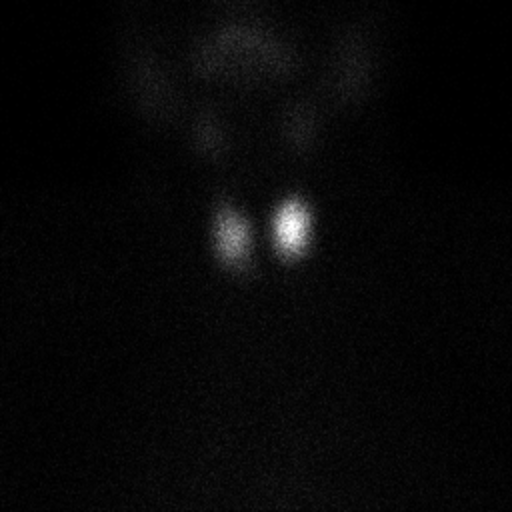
Anterior view.
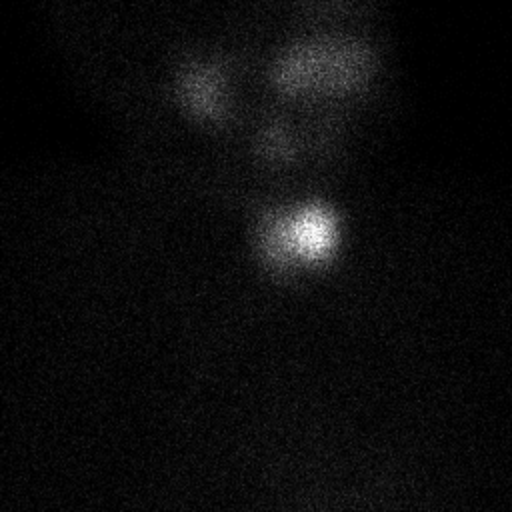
Right anterior oblique view.
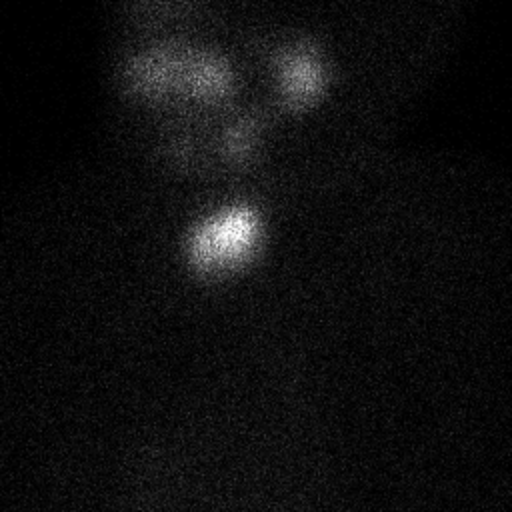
Left anterior oblique view.
Planar thyroid scintigraphy, 99mTc-pertechnetate.
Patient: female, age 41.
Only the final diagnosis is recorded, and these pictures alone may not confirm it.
Diagnosis: diffuse goiter